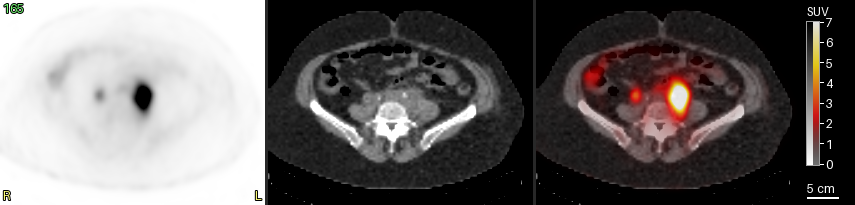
FDG PET/CT cross-sections from the top down: PET, CT and both together.
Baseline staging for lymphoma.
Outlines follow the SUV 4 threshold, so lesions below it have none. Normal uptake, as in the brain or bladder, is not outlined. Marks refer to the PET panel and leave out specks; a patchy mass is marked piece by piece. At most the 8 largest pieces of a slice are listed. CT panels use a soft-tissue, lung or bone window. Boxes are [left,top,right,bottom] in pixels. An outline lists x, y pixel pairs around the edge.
Slice 165, pelvis: tumour on the left, outline [139, 82, 135, 86, 132, 101, 141, 113, 146, 113, 153, 101, 153, 91, 149, 85], SUVmax 13.2.
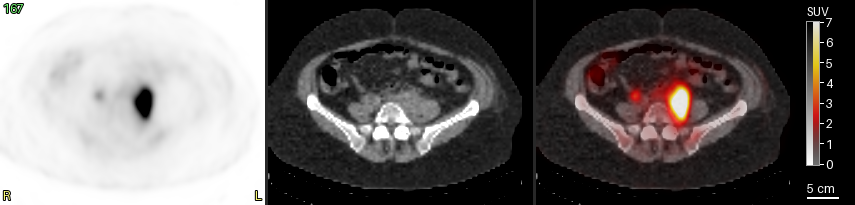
Slice 167, pelvis: tumour on the left, outline [141, 87, 132, 99, 132, 104, 137, 114, 147, 120, 153, 111, 153, 91, 149, 87], SUVmax 12.2.
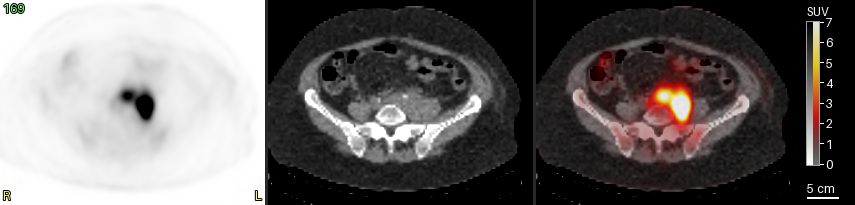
Slice 169, pelvis: tumour mainly on the left, crossing the midline, outline [123, 90, 120, 93, 120, 99, 124, 103, 131, 103, 140, 119, 147, 122, 153, 116, 155, 109, 153, 96, 147, 90, 135, 92], SUVmax 13.9.
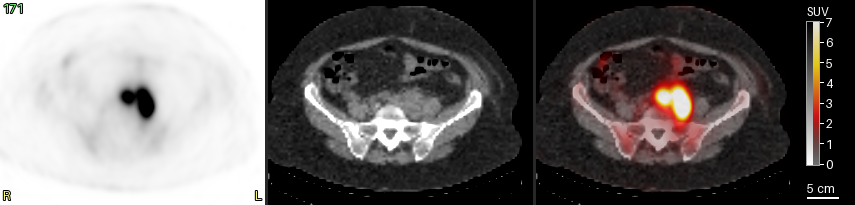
Slice 171, pelvis: tumour mainly on the left, crossing the midline, outline [142, 85, 133, 90, 126, 87, 120, 93, 120, 102, 128, 107, 133, 105, 143, 120, 149, 120, 155, 112, 155, 98], SUVmax 14.2.
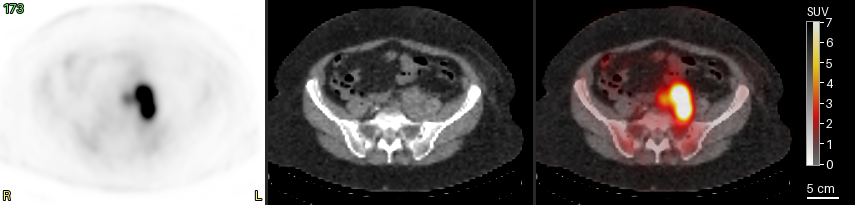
Slice 173, pelvis: tumour on the left, outline [138, 85, 131, 97, 124, 98, 129, 103, 137, 104, 140, 109, 140, 117, 143, 120, 152, 120, 155, 117, 153, 89, 149, 85], SUVmax 13.6.
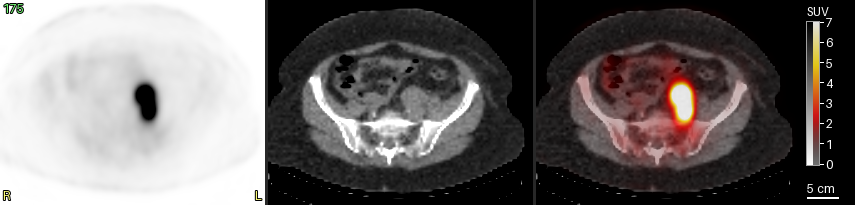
Slice 175, pelvis: tumour on the left, outline [141, 82, 135, 88, 135, 104, 140, 109, 142, 121, 151, 123, 158, 116, 158, 94, 149, 82], SUVmax 14.6.
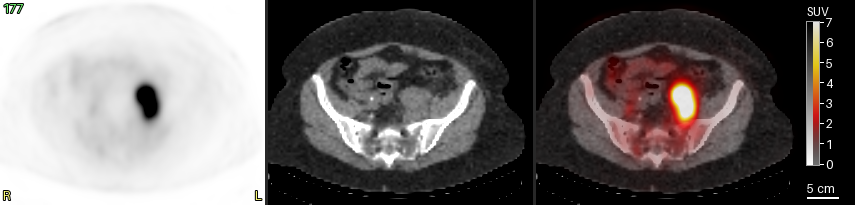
Slice 177, pelvis: tumour on the left, outline [144, 82, 135, 91, 135, 99, 142, 111, 142, 116, 150, 123, 160, 112, 160, 101, 158, 91], SUVmax 12.6.
These slices show tumour at the level of the pelvis; the highest SUV on them is 14.6.
Tissue diagnosis: follicular lymphoma.